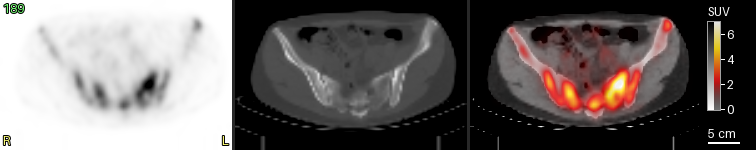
PET/CT with FDG, axial slices, top to bottom.
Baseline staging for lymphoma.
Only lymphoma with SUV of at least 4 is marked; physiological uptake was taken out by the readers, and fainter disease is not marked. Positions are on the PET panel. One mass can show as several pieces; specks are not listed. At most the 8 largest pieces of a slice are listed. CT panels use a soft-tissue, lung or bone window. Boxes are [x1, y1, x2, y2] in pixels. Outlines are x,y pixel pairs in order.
Slice 189, pelvis:
- In bone, on the right, box [95, 88, 105, 100], SUVmax 5.1
- In bone, near the midline, box [122, 103, 127, 108], SUVmax 4.6
- In bone, on the left, outline [152,73,142,81,140,88,135,93,140,103,145,102,146,93,152,95,155,92,157,76], SUVmax 8.0
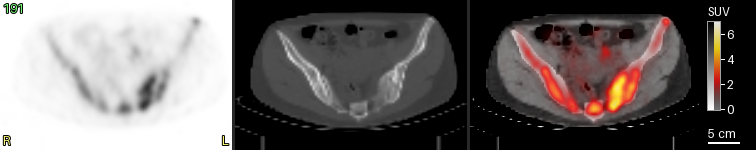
Slice 191, pelvis:
- In bone, near the midline, box [122, 105, 127, 110], SUVmax 4.3
- In bone, on the left, outline [150,78,140,91,142,102,140,108,142,111,150,104,152,97,152,85,156,79], SUVmax 5.6
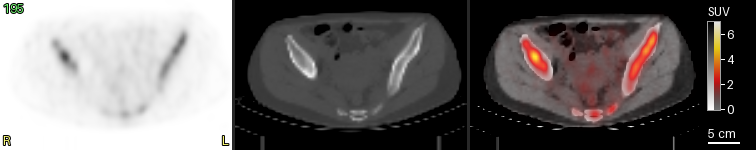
Slice 195, pelvis: tumour in bone, on the right, box [62, 53, 67, 60], SUVmax 5.0.
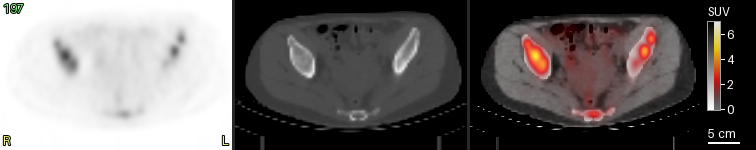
Slice 197, pelvis: tumour in bone, on the right, box [62, 53, 70, 60], SUVmax 5.1.
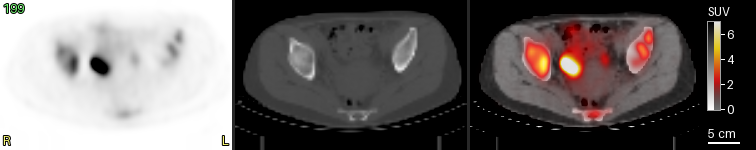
Slice 199, pelvis: tumour in bone, on the right, box [70, 55, 77, 73], SUVmax 5.7.
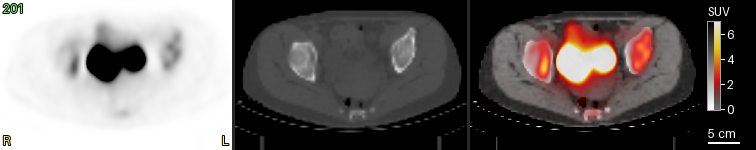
Slice 201, pelvis: tumour in bone, on the right, box [72, 60, 77, 73], SUVmax 4.7.
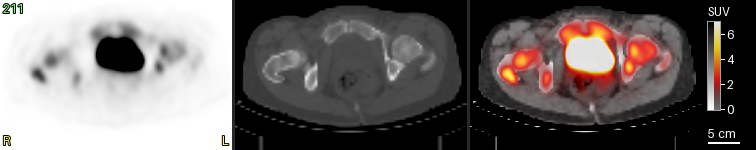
Slice 211, pelvis:
- In bone, on the right, box [33, 70, 45, 80], SUVmax 5.7
- In bone, on the left, box [157, 63, 162, 70], SUVmax 5.0
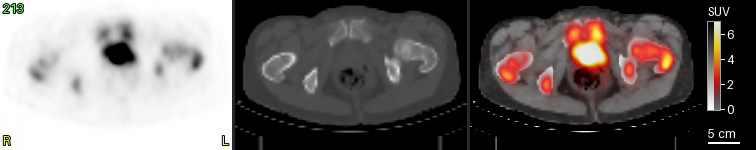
Slice 213, pelvis: tumour in bone, on the left, box [192, 55, 202, 68], SUVmax 6.0.
These slices show tumour at the level of the pelvis, in bone, on both sides; the highest SUV on them is 8.0.
Histology: diffuse large B-cell lymphoma.